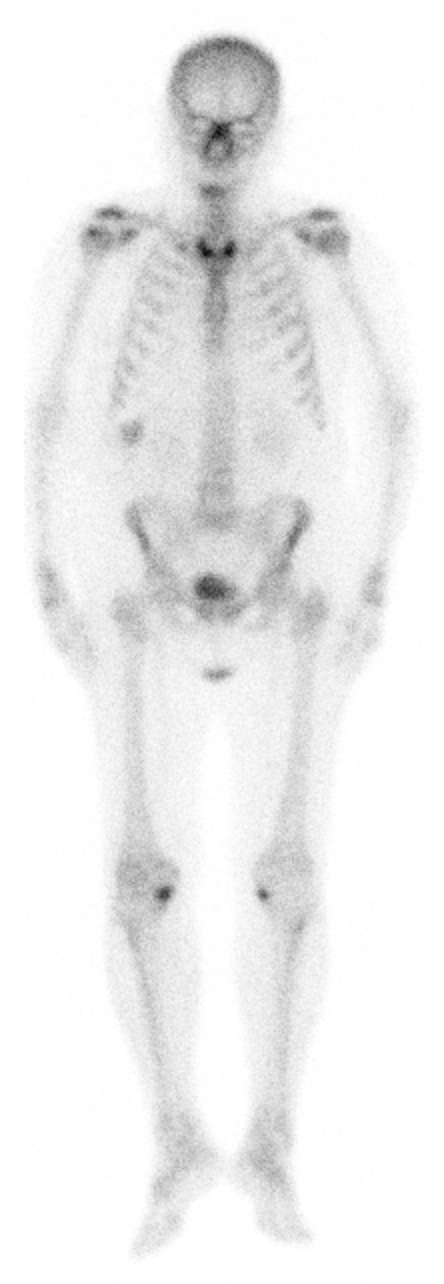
Anterior view.
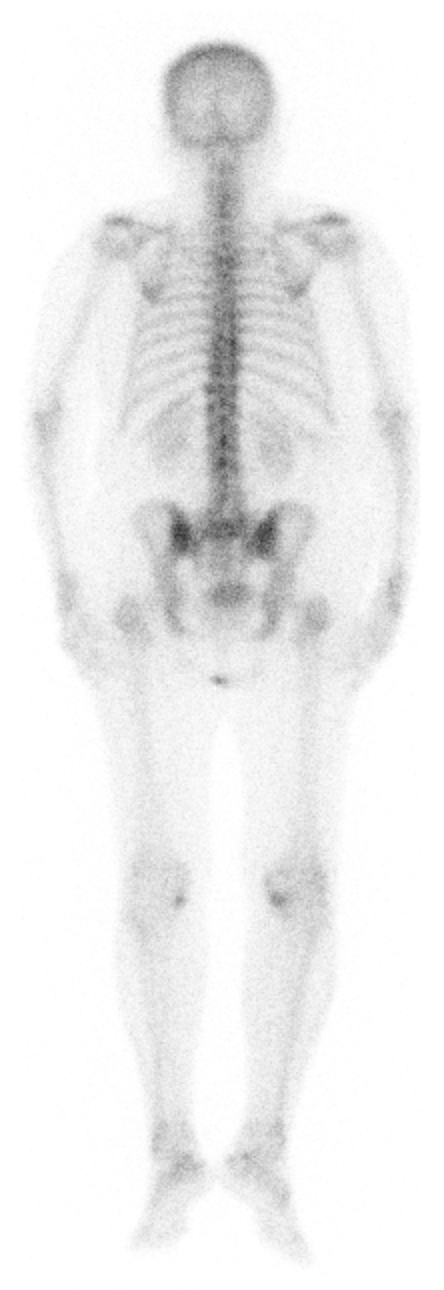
Posterior view.
Whole-body bone scintigraphy with Tc-99m MDP.
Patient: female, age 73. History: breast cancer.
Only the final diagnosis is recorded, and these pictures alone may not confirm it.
Diagnosis: no bone metastases.